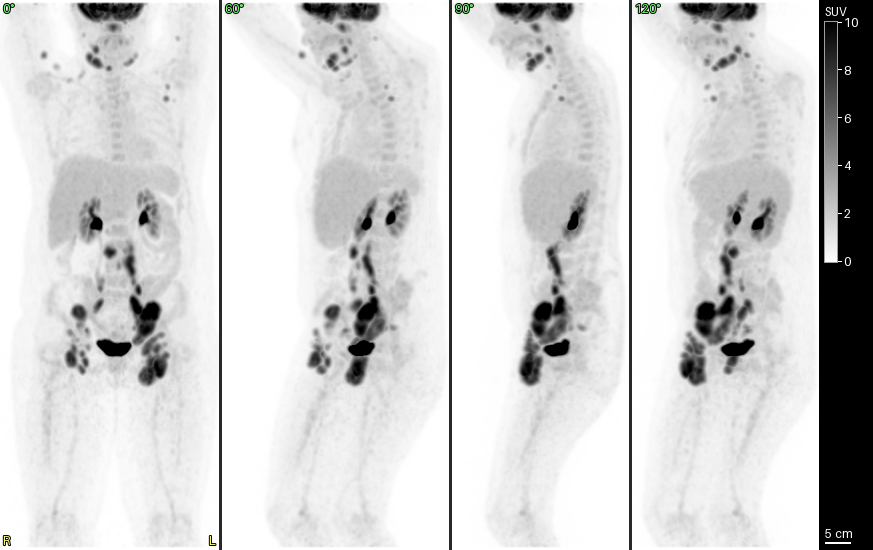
FDG PET, maximum-intensity projections from the front and turned by the angles shown, black at SUV 10.
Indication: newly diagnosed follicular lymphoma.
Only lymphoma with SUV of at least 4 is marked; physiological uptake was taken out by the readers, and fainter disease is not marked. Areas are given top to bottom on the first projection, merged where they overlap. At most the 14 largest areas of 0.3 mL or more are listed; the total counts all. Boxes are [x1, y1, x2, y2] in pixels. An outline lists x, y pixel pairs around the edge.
1. Outline [88, 52, 86, 59, 90, 65, 93, 65, 96, 69, 105, 67, 98, 57]: from the neck to the thoracic inlet, on the right, 8.7 mL, SUVmax 8.7.
2. Outline [128, 243, 128, 248, 124, 249, 124, 253, 128, 255, 122, 259, 122, 265, 128, 272, 128, 277, 132, 280, 132, 285, 136, 286, 134, 293, 135, 294, 130, 295, 130, 311, 134, 316, 134, 323, 136, 324, 136, 336, 132, 339, 132, 343, 134, 345, 144, 344, 142, 355, 148, 358, 146, 359, 146, 366, 142, 367, 142, 370, 138, 373, 138, 379, 142, 385, 152, 385, 157, 379, 162, 379, 166, 375, 168, 363, 166, 360, 170, 357, 170, 353, 164, 351, 161, 354, 160, 350, 162, 345, 156, 342, 159, 337, 164, 337, 164, 333, 158, 333, 155, 337, 150, 336, 156, 329, 156, 322, 160, 319, 162, 307, 156, 301, 148, 301, 145, 305, 140, 302, 138, 298, 142, 295, 142, 287, 136, 282, 136, 277, 134, 276, 136, 275, 134, 264, 136, 263, 136, 257, 134, 256, 132, 243]: from the abdomen to the thighs, on the left, 231 mL, SUVmax 12.6.
3. Box [104, 245, 116, 259]: at the level of the abdomen, on the right, 6.4 mL, SUVmax 9.5.
4. Box [94, 299, 104, 313]: at the level of the pelvis, on the right, 5.6 mL, SUVmax 9.0.
5. Outline [74, 305, 72, 307, 72, 317, 78, 320, 76, 327, 79, 329, 84, 327, 88, 311, 84, 308, 84, 305]: at the level of the pelvis, on the right, 15 mL, SUVmax 9.1.
6. Outline [72, 343, 72, 348, 66, 351, 66, 365, 68, 367, 76, 367, 77, 366, 78, 371, 84, 375, 88, 367, 88, 359, 84, 356, 84, 351, 80, 351, 82, 364, 78, 364, 76, 354, 78, 349]: in the groin or lower iliac region, on the right, 20 mL, SUVmax 9.1.
Total metabolic tumour volume: 286 mL. SUVmax 12.6. Disease on both sides of the diaphragm.